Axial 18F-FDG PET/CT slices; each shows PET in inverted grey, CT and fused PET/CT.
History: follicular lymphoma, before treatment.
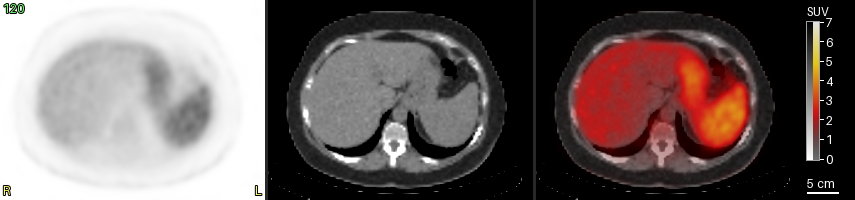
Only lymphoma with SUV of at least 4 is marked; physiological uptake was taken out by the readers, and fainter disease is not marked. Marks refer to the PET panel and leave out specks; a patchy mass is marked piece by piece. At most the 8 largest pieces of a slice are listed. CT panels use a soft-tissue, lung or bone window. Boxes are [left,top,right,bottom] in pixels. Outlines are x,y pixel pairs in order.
Slice 120, abdomen: tumour in the spleen, box [187,125,192,130], SUVmax 4.1.
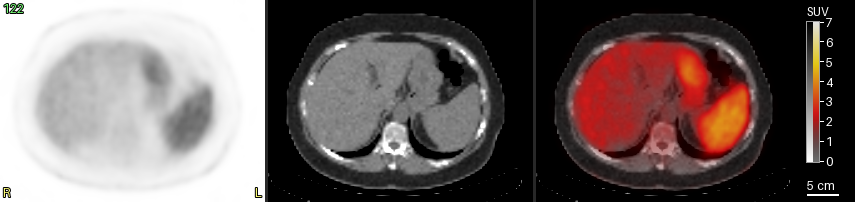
Slice 122, abdomen: tumour in the spleen, outline [183,117,177,126,177,131,182,136,186,130,194,128,190,124,188,126,186,124,191,118], SUVmax 4.1.
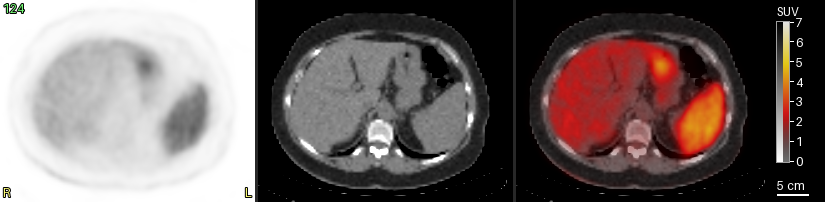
Slice 124, abdomen:
- In the spleen, box [170,122,183,132], SUVmax 4.2
- In the spleen, outline [196,117,190,125,191,136,198,131,196,123,200,122,200,118], SUVmax 4.4
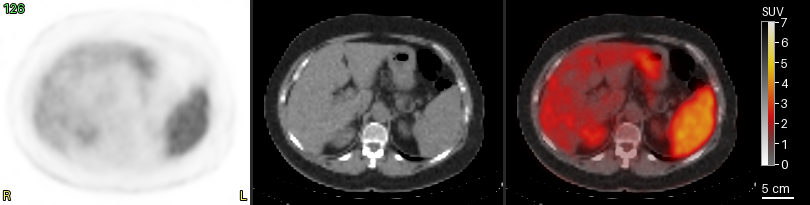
Slice 126, abdomen:
- In the spleen, box [172,130,182,138], SUVmax 4.3
- In the spleen, box [180,117,190,125], SUVmax 4.1
- In the spleen, box [190,127,195,135], SUVmax 4.1
- In the spleen, box [197,108,205,122], SUVmax 4.2
- In the spleen, box [202,98,205,105], SUVmax 4.1
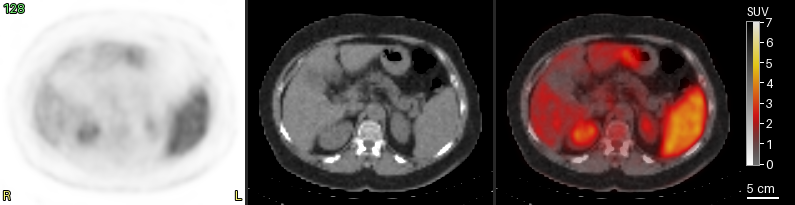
Slice 128, abdomen:
- In the spleen, outline [179,117,177,124,180,127,172,144,173,151,174,151,183,134,185,118], SUVmax 4.3
- In the spleen, box [195,113,203,120], SUVmax 4.2
- In the spleen, box [197,125,203,133], SUVmax 4.3
- In the spleen, box [200,98,205,105], SUVmax 4.2
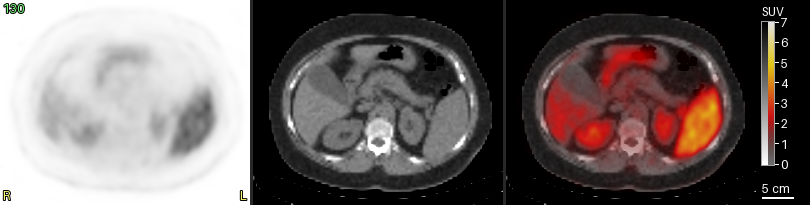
Slice 130, abdomen:
- In the spleen, box [182,125,190,140], SUVmax 4.6
- In the spleen, outline [206,102,199,112,195,113,196,118,208,119,210,103], SUVmax 4.7
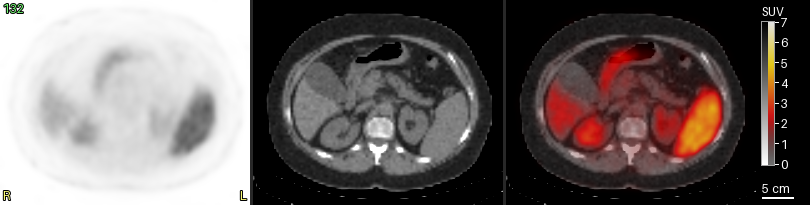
Slice 132, abdomen:
- In the spleen, outline [186,122,181,129,181,130,186,128,187,131,182,134,180,144,189,150,204,136,203,135,189,141,188,139,199,126,194,122], SUVmax 4.4
- In the spleen, box [192,110,197,115], SUVmax 4.0
- In the spleen, box [200,105,210,120], SUVmax 4.5
On these slices: tumour at the level of the abdomen, in the spleen, on the left, SUVmax 4.7.